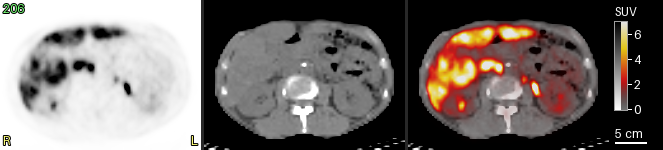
Axial 18F-FDG PET/CT slices; each shows PET in inverted grey, CT and fused PET/CT.
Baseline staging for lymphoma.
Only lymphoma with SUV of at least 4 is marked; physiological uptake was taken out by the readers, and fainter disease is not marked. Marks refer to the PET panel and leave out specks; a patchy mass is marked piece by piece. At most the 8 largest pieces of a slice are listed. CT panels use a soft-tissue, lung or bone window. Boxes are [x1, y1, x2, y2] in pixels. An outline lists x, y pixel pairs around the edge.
{"slice": 206, "level": "abdomen", "tumour": [{"place": "on the right", "outline": [26, 81, 20, 85, 20, 93, 25, 106, 30, 109, 28, 101, 38, 94, 38, 87], "suv_max": 7.5}, {"place": "on the right", "outline": [34, 56, 31, 59, 31, 79, 36, 84, 44, 81, 46, 84, 56, 86, 69, 73, 63, 61, 56, 64, 53, 70, 51, 64, 46, 64, 42, 70, 41, 62], "suv_max": 8.6}, {"place": "on the right", "outline": [77, 28, 65, 33, 51, 33, 42, 39, 46, 43, 57, 43, 59, 47, 67, 41, 79, 43, 87, 31], "suv_max": 8.4}, {"place": "on the right", "box": [71, 61, 94, 74], "suv_max": 12.7}, {"place": "near the midline", "box": [92, 28, 125, 41], "suv_max": 7.9}]}
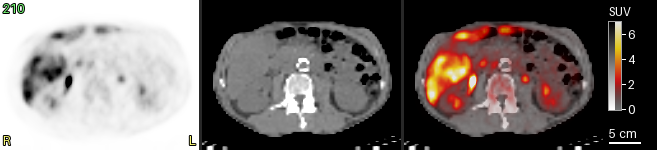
{"slice": 210, "level": "abdomen", "tumour": [{"place": "on the right", "outline": [34, 56, 31, 61, 31, 72, 23, 80, 23, 96, 26, 102, 33, 99, 34, 77, 53, 82, 66, 69, 63, 58, 62, 59, 60, 66, 57, 66, 53, 61, 40, 69, 38, 66, 43, 59], "suv_max": 8.0}, {"place": "on the right", "box": [51, 33, 64, 38], "suv_max": 6.3}, {"place": "near the midline", "box": [97, 28, 105, 31], "suv_max": 4.3}]}
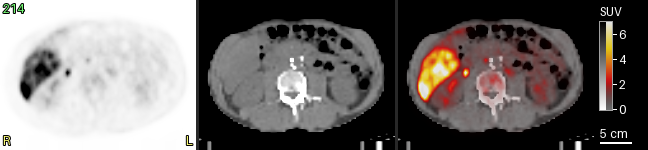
{"slice": 214, "level": "abdomen", "tumour": [{"place": "on the right", "outline": [41, 51, 39, 56, 33, 54, 25, 62, 28, 67, 20, 80, 20, 91, 28, 100, 33, 91, 59, 68, 59, 62, 53, 59, 50, 51], "suv_max": 10.0}]}
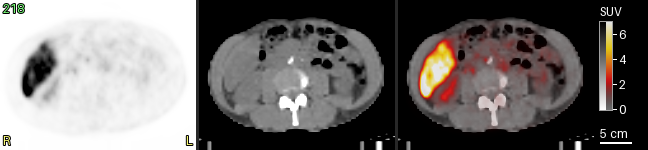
{"slice": 218, "level": "abdomen", "tumour": [{"place": "on the right", "outline": [42, 43, 41, 49, 28, 59, 28, 65, 23, 72, 23, 94, 26, 97, 30, 97, 42, 82, 46, 81, 51, 70, 56, 66, 53, 51], "suv_max": 10.0}]}
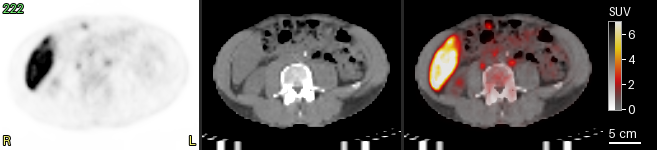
{"slice": 222, "level": "abdomen", "tumour": [{"place": "on the right", "outline": [44, 38, 31, 54, 26, 69, 26, 84, 31, 89, 41, 84, 54, 63, 54, 50, 49, 45, 51, 39], "suv_max": 10.0}]}
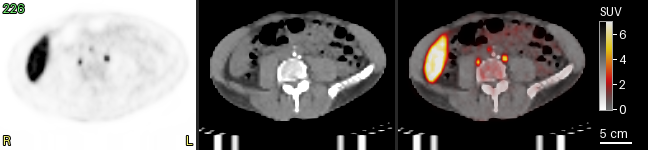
{"slice": 226, "level": "abdomen", "tumour": [{"place": "on the right", "outline": [43, 36, 33, 46, 31, 54, 28, 56, 28, 78, 31, 81, 35, 81, 46, 68, 48, 38], "suv_max": 9.4}]}
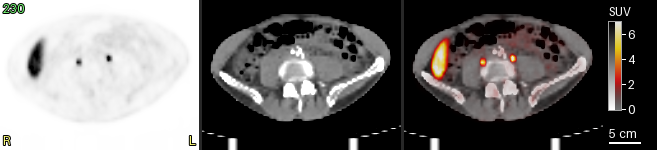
{"slice": 230, "level": "abdomen", "tumour": [{"place": "on the right", "box": [28, 43, 43, 76], "suv_max": 8.2}]}
On these slices: tumour at the level of the abdomen, SUVmax 12.7.
Histology: diffuse large B-cell lymphoma.